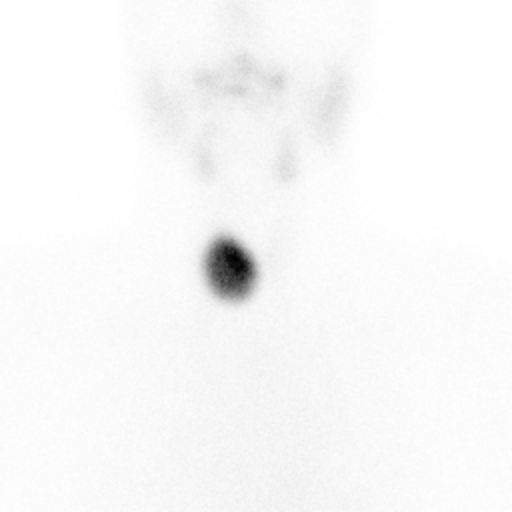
Anterior.
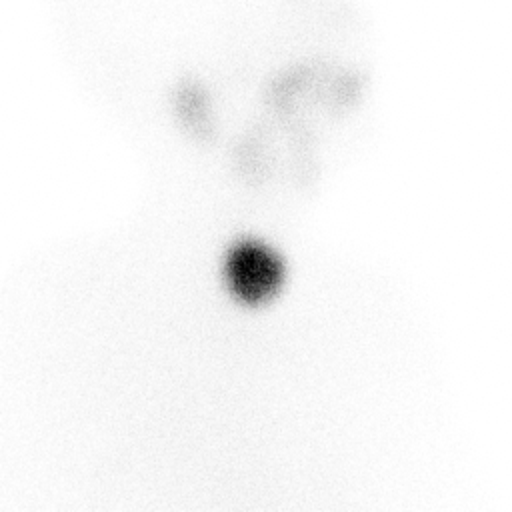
RAO.
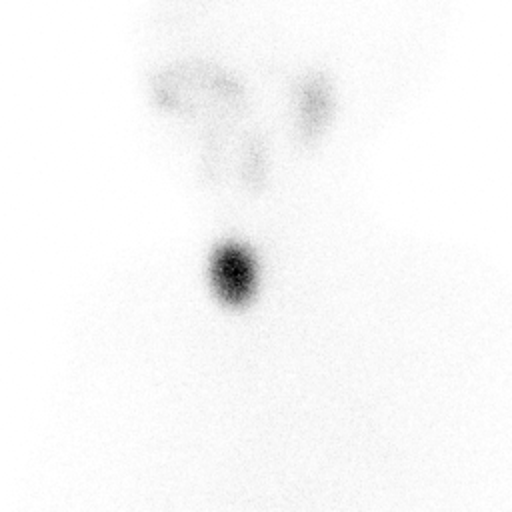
LAO.
Tc-99m pertechnetate thyroid scan.
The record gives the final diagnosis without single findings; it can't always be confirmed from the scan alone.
Diagnosis: nodular goiter